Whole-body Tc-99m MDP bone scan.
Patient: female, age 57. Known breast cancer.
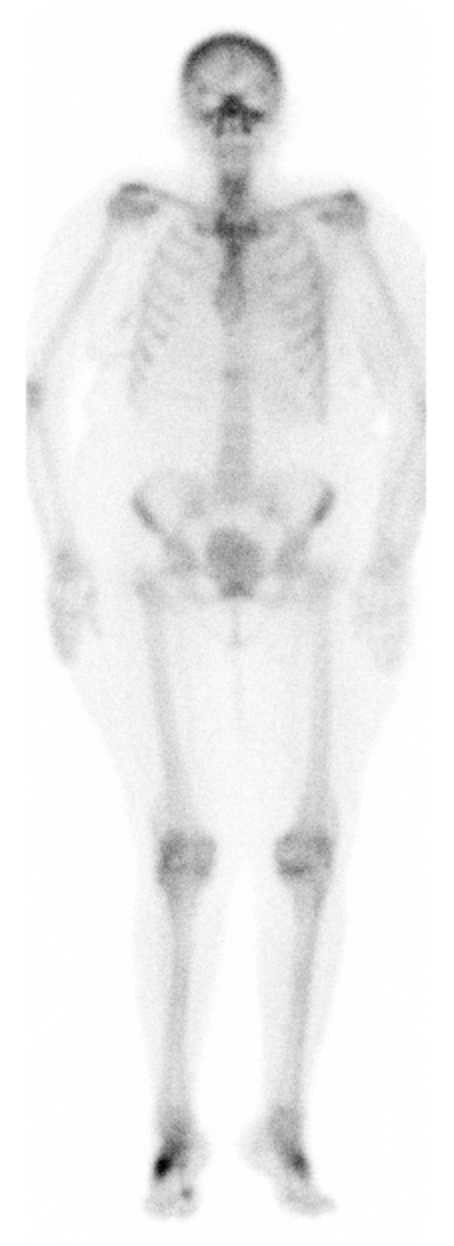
Anterior view.
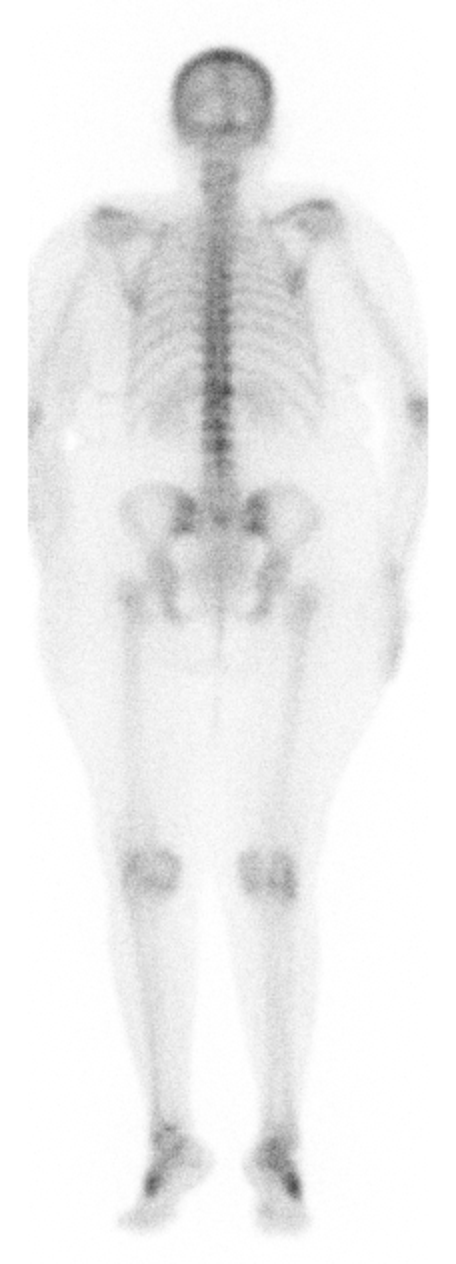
Posterior view.
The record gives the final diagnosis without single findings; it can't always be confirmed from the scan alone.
Reported diagnosis: no bone metastases.